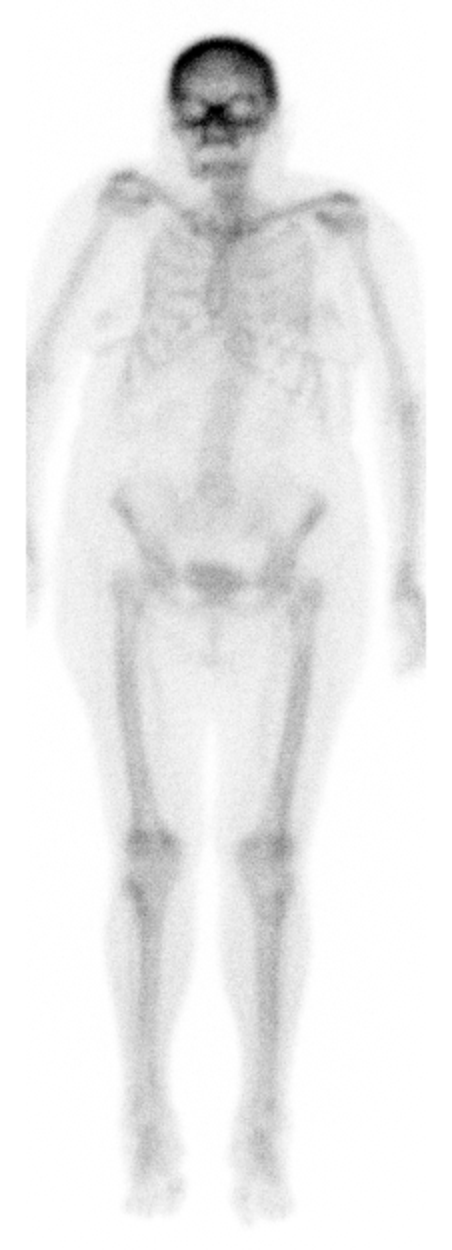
Anterior view.
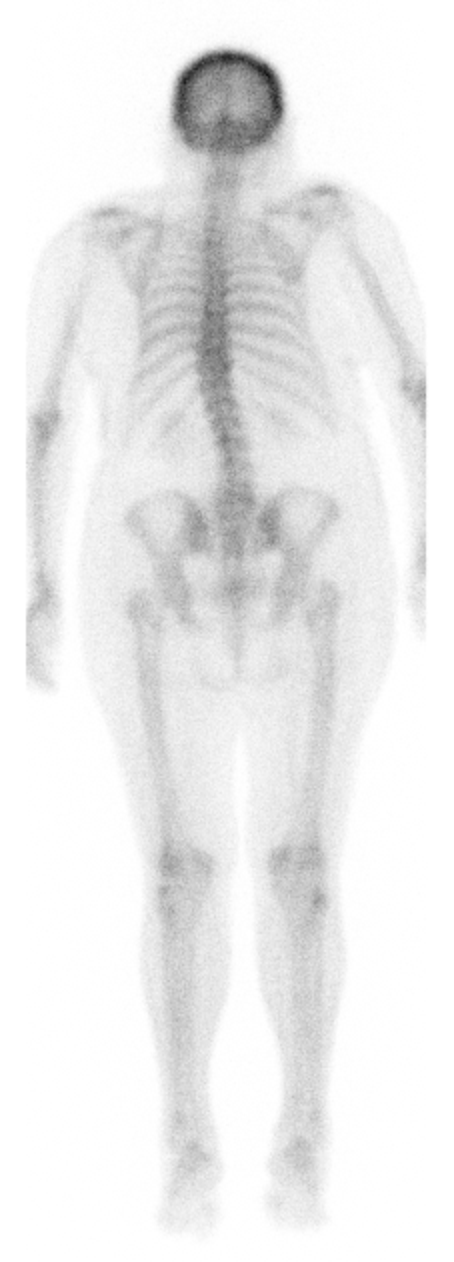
Posterior view.
Bone scintigraphy of the whole body.
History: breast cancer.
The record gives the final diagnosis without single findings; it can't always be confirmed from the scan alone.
Final read: no bone metastases.